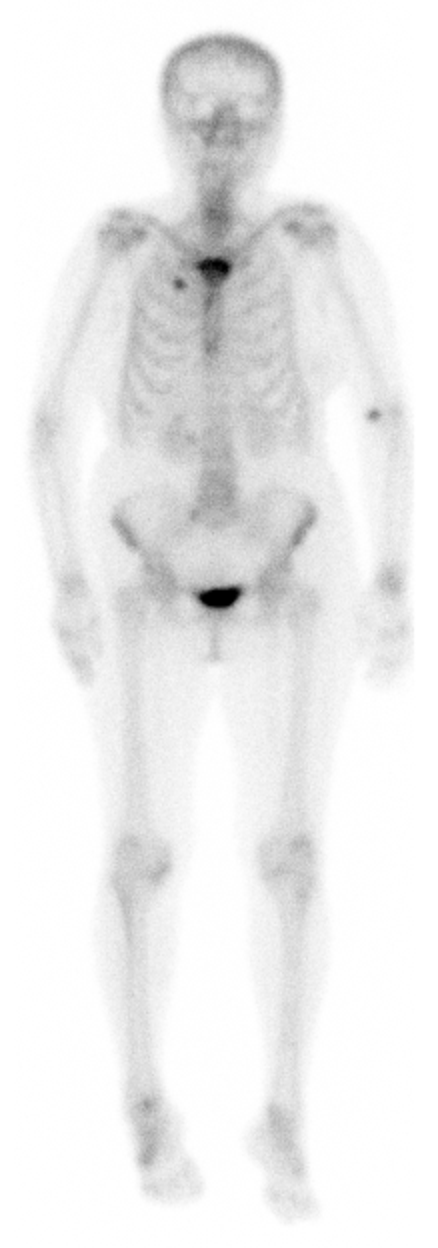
Anterior view.
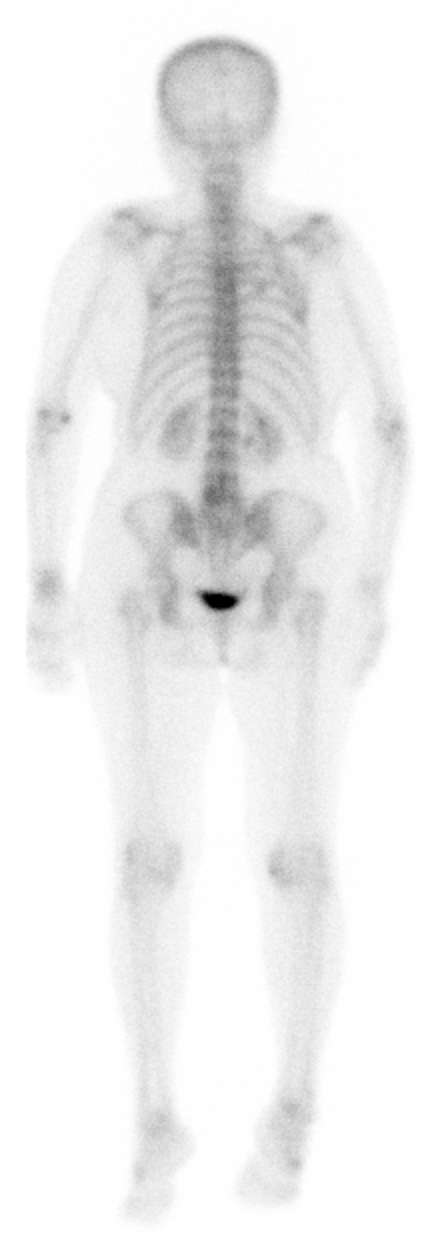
Posterior view.
Whole-body Tc-99m MDP bone scan.
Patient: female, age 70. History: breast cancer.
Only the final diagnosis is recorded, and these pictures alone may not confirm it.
Diagnosis: bone metastases.